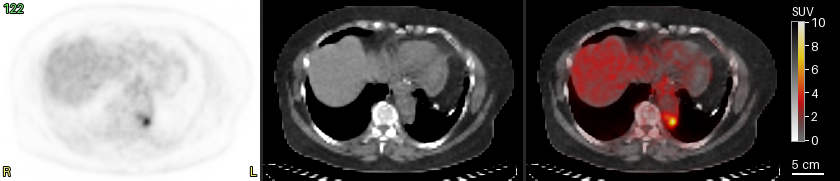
Axial 18F-FDG PET/CT slices; each shows PET in inverted grey, CT and fused PET/CT.
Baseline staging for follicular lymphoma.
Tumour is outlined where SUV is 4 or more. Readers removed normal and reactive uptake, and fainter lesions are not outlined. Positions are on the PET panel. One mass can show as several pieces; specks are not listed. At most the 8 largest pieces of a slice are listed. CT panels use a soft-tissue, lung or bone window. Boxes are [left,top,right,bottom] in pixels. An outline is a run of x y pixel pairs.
Slice 122, diaphragm: tumour on the left, box [138,115,150,127], SUVmax 8.9.
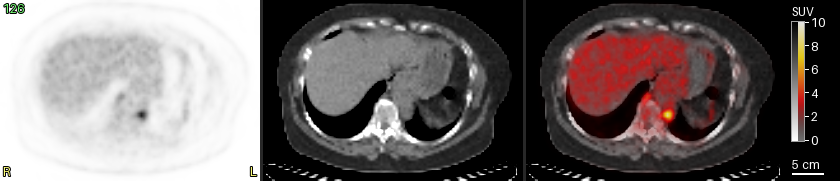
Slice 126, diaphragm: tumour on the left, box [135,110,148,120], SUVmax 8.8.
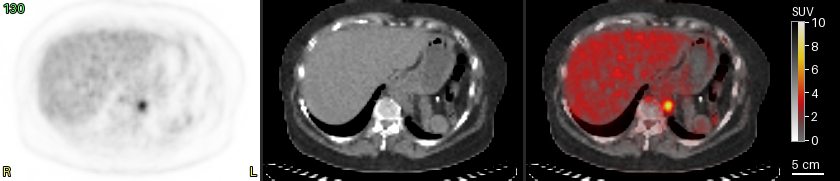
Slice 130, diaphragm: tumour on the left, box [138,99,148,112], SUVmax 9.0.
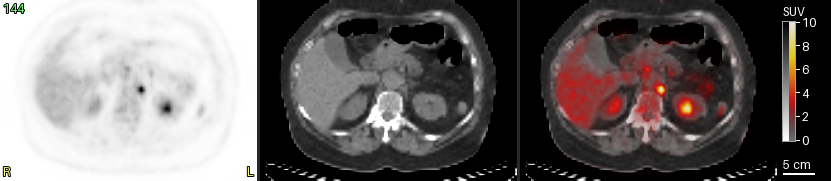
Slice 144, abdomen: tumour on the left, box [137,84,145,94], SUVmax 11.4.
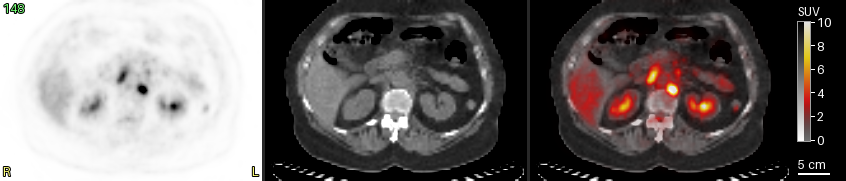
Slice 148, abdomen:
- Near the midline, outline 123 65 117 77 117 84 122 84 130 72, SUVmax 10.0
- On the left, box [137,82,148,97], SUVmax 16.2
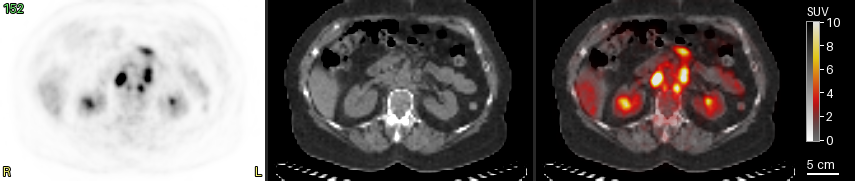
Slice 152, abdomen:
- On the right, outline 124 68 115 77 115 86 124 87 126 85 128 93 133 87 127 83 127 72, SUVmax 20.8
- On the left, outline 148 64 140 78 143 80 135 87 140 94 145 91 145 86 153 81 153 70, SUVmax 12.5
- On the left, box [140,48,153,56], SUVmax 9.4
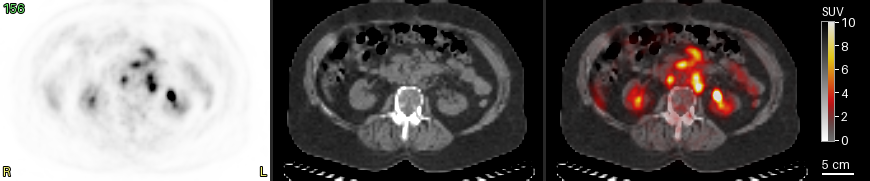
Slice 156, abdomen:
- On the right, box [120,76,127,87], SUVmax 9.9
- On the left, outline 141 48 148 57 144 61 133 61 130 64 131 69 142 69 155 61 155 51 152 48, SUVmax 10.5
- On the left, box [145,71,158,94], SUVmax 12.3
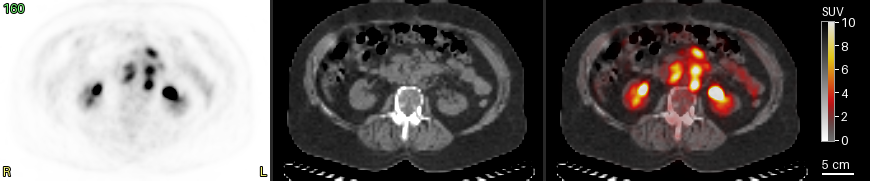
Slice 160, abdomen:
- Near the midline, outline 132 61 125 64 123 84 129 84 138 73, SUVmax 9.6
- On the left, outline 146 64 143 67 145 80 143 89 149 92 155 86 153 78 155 73 163 68 163 64 158 64 156 68 155 64, SUVmax 17.2
- On the left, box [145,48,158,59], SUVmax 11.1
These slices show tumour from the diaphragm to the abdomen, on both sides; the highest SUV on them is 20.8.